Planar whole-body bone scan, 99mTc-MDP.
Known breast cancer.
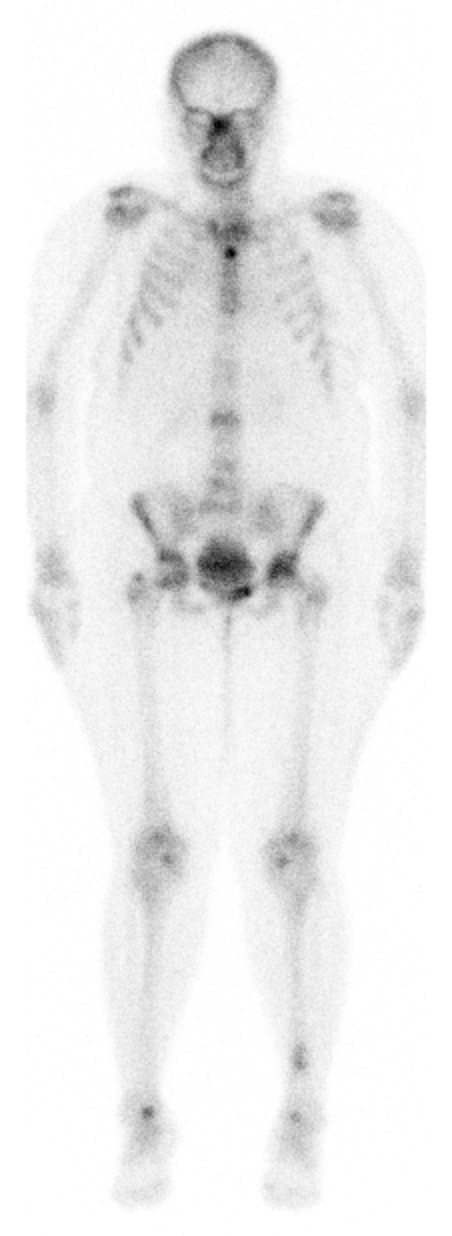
Anterior view.
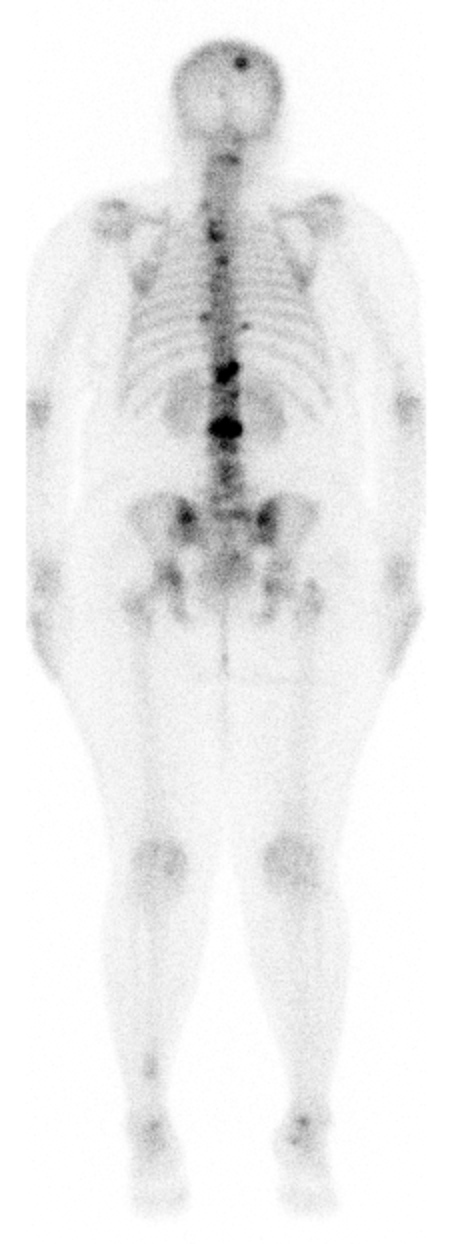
Posterior view.
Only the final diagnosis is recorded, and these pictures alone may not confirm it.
Final read: bone metastases.